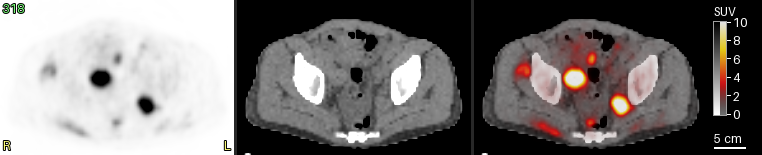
PET/CT with FDG, axial slices, top to bottom.
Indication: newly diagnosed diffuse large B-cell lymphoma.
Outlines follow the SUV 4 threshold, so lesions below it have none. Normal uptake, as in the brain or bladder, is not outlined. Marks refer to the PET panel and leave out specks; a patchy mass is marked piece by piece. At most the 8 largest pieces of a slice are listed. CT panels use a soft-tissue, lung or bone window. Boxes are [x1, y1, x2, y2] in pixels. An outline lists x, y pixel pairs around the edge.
Slice 318, pelvis: tumour on the right, box [46, 66, 56, 74], SUVmax 4.7; on the right, outline [94, 69, 89, 74, 89, 81, 97, 89, 106, 89, 112, 83, 112, 74, 107, 69], SUVmax 13.7; near the midline, box [114, 53, 122, 64], SUVmax 6.3; near the midline, box [114, 120, 119, 125], SUVmax 4.9; on the left, box [137, 94, 157, 114], SUVmax 13.4.
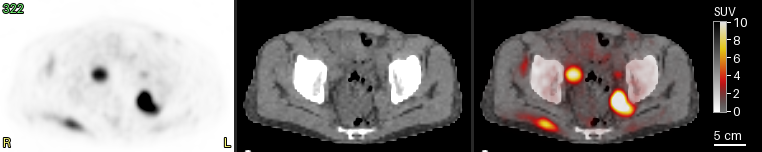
Slice 322, pelvis: tumour on the right, box [64, 119, 81, 129], SUVmax 7.8; on the right, box [92, 66, 107, 81], SUVmax 10.0; on the left, outline [143, 89, 137, 95, 135, 103, 143, 114, 154, 117, 160, 107, 153, 100, 153, 95], SUVmax 16.2.
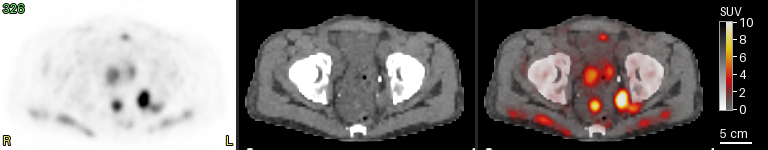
Slice 326, pelvis: tumour on the right, box [61, 117, 68, 122], SUVmax 4.4; on the left, outline [143, 89, 137, 97, 137, 106, 140, 109, 150, 109, 157, 113, 161, 105, 154, 104, 150, 100, 150, 92], SUVmax 13.9.
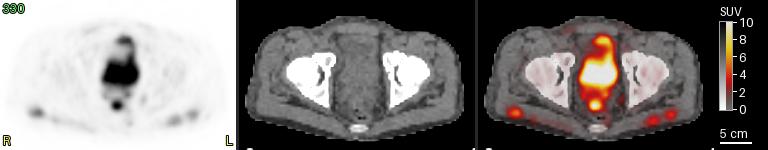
Slice 330, pelvis: tumour on the right, box [33, 109, 43, 117], SUVmax 5.6.
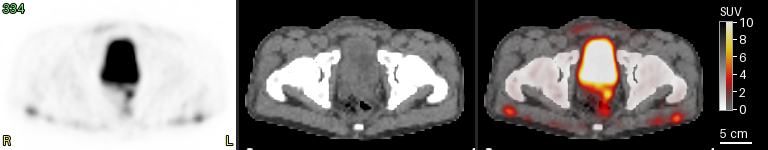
Slice 334, pelvis: tumour on the right, box [28, 109, 35, 114], SUVmax 4.9; on the left, box [195, 115, 203, 122], SUVmax 5.6.
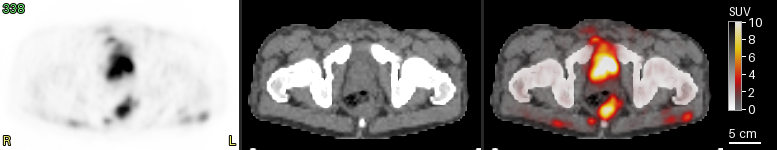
Slice 338, pelvis: tumour on the left, box [201, 114, 206, 119], SUVmax 4.4.
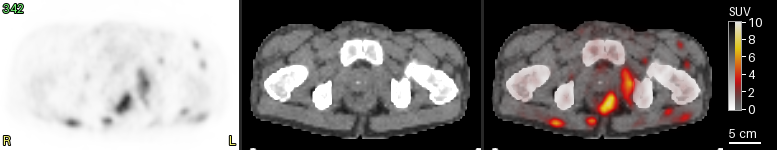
Slice 342, pelvis: tumour on the right, box [66, 119, 79, 127], SUVmax 6.4; on the left, box [140, 71, 150, 94], SUVmax 6.5.
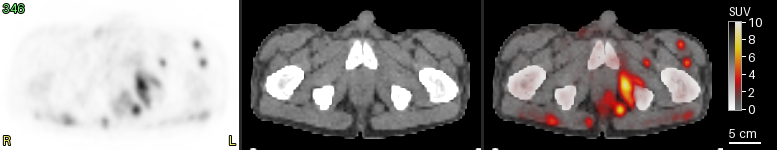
Slice 346, pelvis: tumour on the right, box [66, 119, 71, 122], SUVmax 4.2; on the left, outline [138, 74, 135, 79, 137, 93, 145, 104, 150, 104, 147, 97, 147, 79], SUVmax 9.1; on the left, box [201, 61, 206, 66], SUVmax 5.1.
On these slices: tumour at the level of the pelvis, on both sides, SUVmax 16.2.